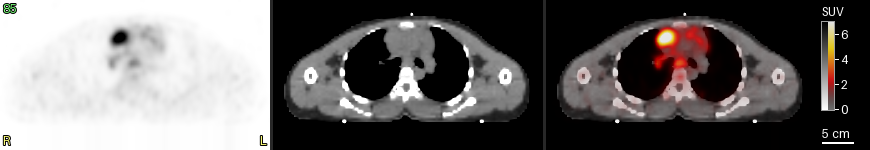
FDG PET/CT cross-sections from the top down: PET, CT and both together.
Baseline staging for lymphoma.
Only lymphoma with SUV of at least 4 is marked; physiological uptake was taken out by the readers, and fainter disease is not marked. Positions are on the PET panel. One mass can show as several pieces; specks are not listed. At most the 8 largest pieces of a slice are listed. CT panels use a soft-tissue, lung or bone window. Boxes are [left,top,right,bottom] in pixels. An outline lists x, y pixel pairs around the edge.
Slice 85, chest: tumour on the right, box [112,30,128,45], SUVmax 8.9.
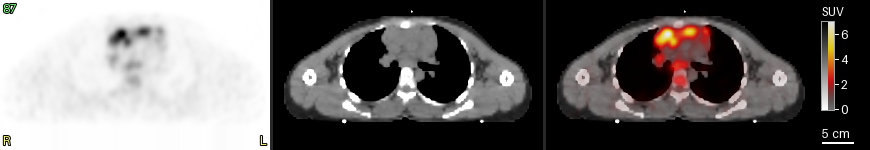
Slice 87, chest: tumour on the right, box [110,30,130,45], SUVmax 7.7; on the left, box [137,28,150,35], SUVmax 5.7.
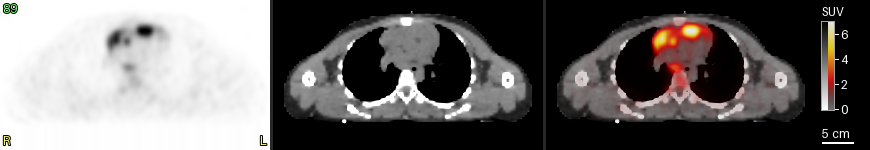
Slice 89, chest: tumour on the right, outline [119, 29, 107, 41, 111, 49, 120, 42], SUVmax 6.4; on the left, box [137,25,153,38], SUVmax 7.3.
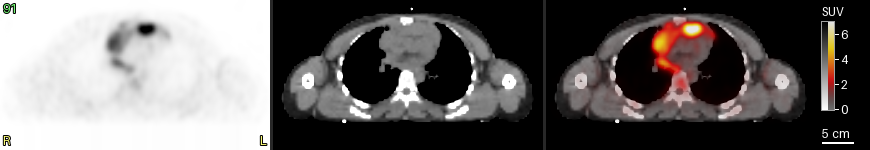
Slice 91, chest: tumour on the right, box [108,35,120,50], SUVmax 5.1; on the right, box [115,60,120,65], SUVmax 4.2; on the left, box [137,25,155,35], SUVmax 8.2.
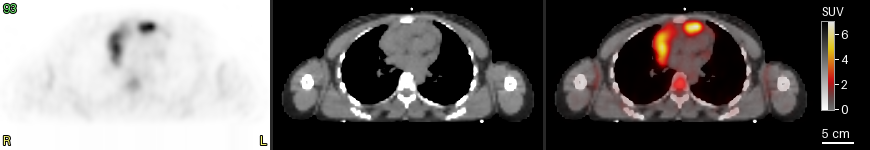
Slice 93, chest: tumour on the right, box [110,33,120,58], SUVmax 5.9; on the left, box [140,23,155,33], SUVmax 6.9.
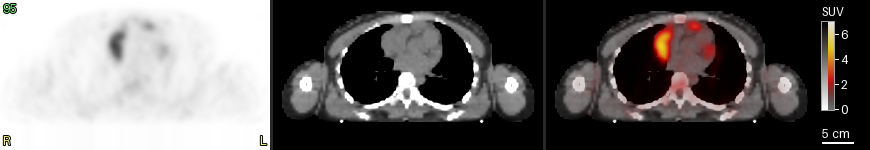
Slice 95, chest: tumour on the right, outline [116, 35, 110, 44, 119, 59, 122, 35], SUVmax 5.1.
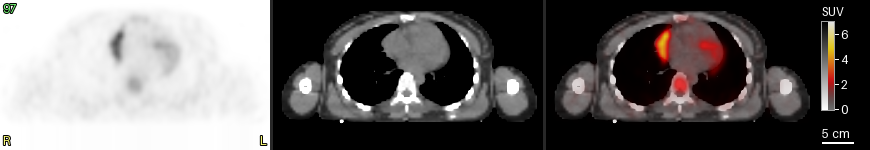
Slice 97, chest: tumour on the right, box [112,33,123,55], SUVmax 4.8.
These slices show tumour at the level of the chest, on both sides; the highest SUV on them is 8.9.
Histology: Hodgkin lymphoma.